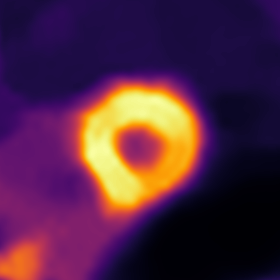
Myocardial perfusion SPECT with Tc-99m sestamibi at rest.
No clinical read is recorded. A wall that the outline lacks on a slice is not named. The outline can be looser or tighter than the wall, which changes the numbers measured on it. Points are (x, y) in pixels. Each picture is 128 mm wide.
Short axis, apical third.
Anterior wall at (135, 103), lateral wall at (180, 148), inferior wall at (134, 191) and septum at (94, 148).
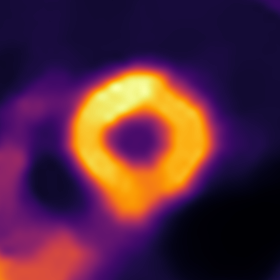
Mid-ventricular short-axis slice.
Anterior wall at (140, 88), lateral wall at (192, 142), inferior wall at (140, 195) and septum at (86, 142).
Mean counts as a share of the ventricle's peak: anterior wall 77%, lateral wall 71%, inferior wall 66% and septum 73%.
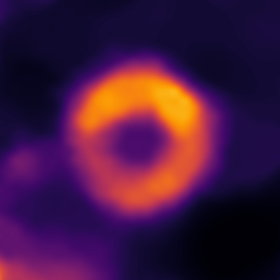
Basal short-axis slice.
Anterior wall at (139, 88), lateral wall at (191, 140), inferior wall at (139, 193) and septum at (87, 140).
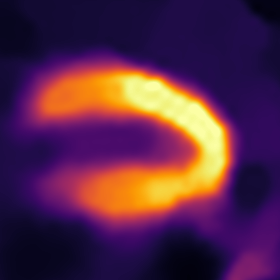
Vertical long-axis slice.
Anterior wall at (134, 89), apex at (210, 144) and inferior wall at (134, 196).
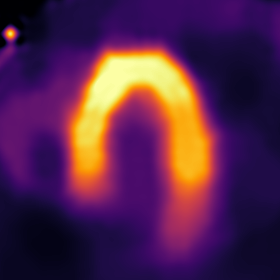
Horizontal long-axis slice.
Apex at (141, 70), lateral wall at (192, 143) and septum at (86, 142).